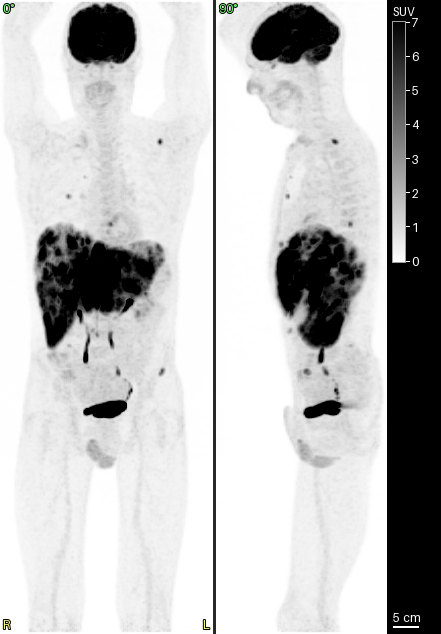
18F-FDG PET projections (MIP), front view first, scale to SUV 7.
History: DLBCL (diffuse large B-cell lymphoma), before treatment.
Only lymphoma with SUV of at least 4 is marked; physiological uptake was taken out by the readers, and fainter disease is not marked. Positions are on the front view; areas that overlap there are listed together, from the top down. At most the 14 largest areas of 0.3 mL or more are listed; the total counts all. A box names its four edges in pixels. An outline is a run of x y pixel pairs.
1. Outline 47 229 39 239 37 267 42 265 43 270 41 280 37 281 37 294 50 349 72 327 79 310 108 314 124 308 127 298 134 301 143 296 163 263 161 257 156 258 163 252 158 244 158 245 156 252 147 247 149 256 145 258 125 249 109 248 100 241 93 246 90 236 85 239 80 232 65 235 64 253 57 243 59 235: at the level of the abdomen, on both sides of the midline, mainly on the right, 1,264 mL, SUVmax 20.0.
Total metabolic tumour volume (TMTV) 1,264 mL; SUVmax 20.0. The outlined tumour is all below the diaphragm.